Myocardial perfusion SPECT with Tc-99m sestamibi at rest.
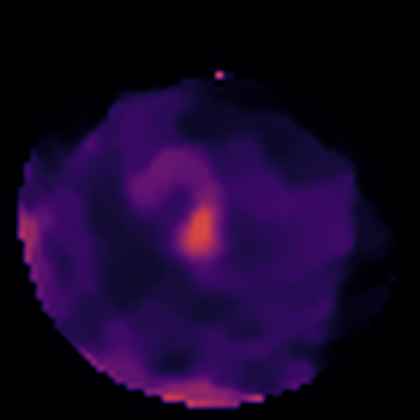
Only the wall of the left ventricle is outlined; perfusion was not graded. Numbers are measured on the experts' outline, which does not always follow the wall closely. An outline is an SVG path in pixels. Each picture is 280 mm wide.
The front of the chest is at the top and the patient's left on the right.
Transaxial slice 1 of 7, from the top down, 12 mm apart.
Wall outline M196 204H211L215 208V248L206 257H183L174 248V231Z.
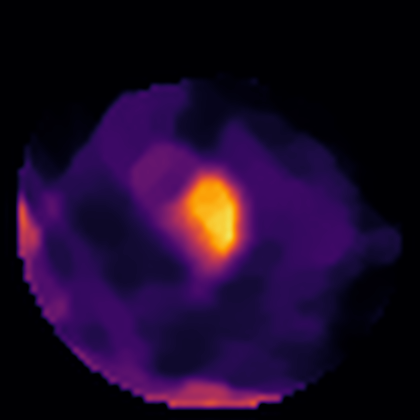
Slice 2.
Wall outline M196 168H224L245 195V236L239 243V254L218 275L204 273L185 253L175 249L162 230V213L168 201Z.
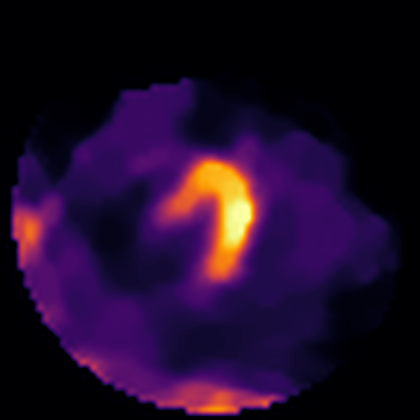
Slice 3.
Wall outline M207 156H235L249 174L257 189V230L239 261L237 275L212 293H196L192 279L204 254V231L210 220L205 215H195L176 227H160L156 223V207L172 191L176 180Z.
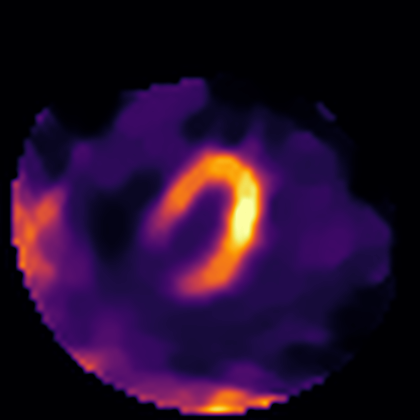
Slice 4.
Wall outline M201 150H236L251 158L269 177L263 189L269 206L257 231L256 249L239 261L237 281L212 293H183L174 279L210 248L222 224V196L217 191L204 193L164 239L151 237L150 219L170 180Z.
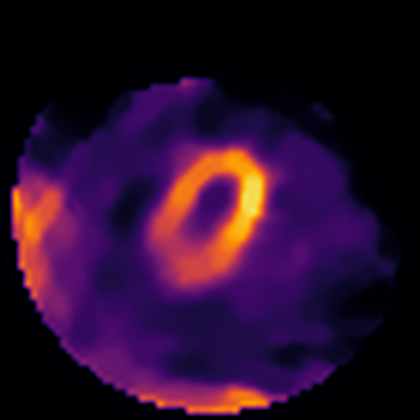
Slice 5.
Wall outline M213 144H242L267 168L269 218L253 234L239 255V266L227 279L194 293H183L157 279L156 261L144 242V231L170 180L198 152Z; cavity M219 174L233 183V200L211 222L207 232L196 233L192 229V213L206 186Z.
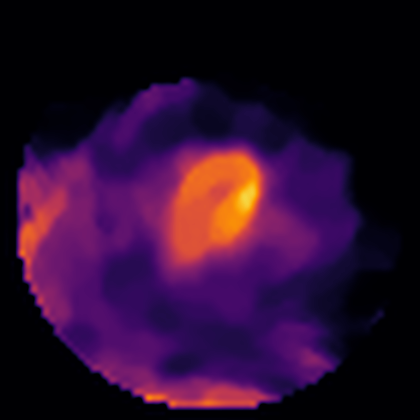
Slice 6.
Wall outline M213 150L251 152L263 165V200L257 207V218L237 244L207 257L194 269H177L168 260V201L182 174Z.
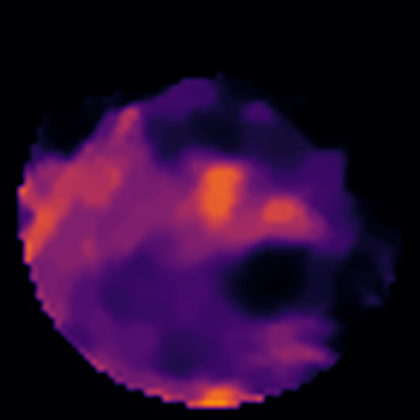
Slice 7.
Wall outline M213 162H230L245 172L239 206L224 221H202L198 217V183Z.
Outlined in 3D, the left ventricular wall measures 261 mL.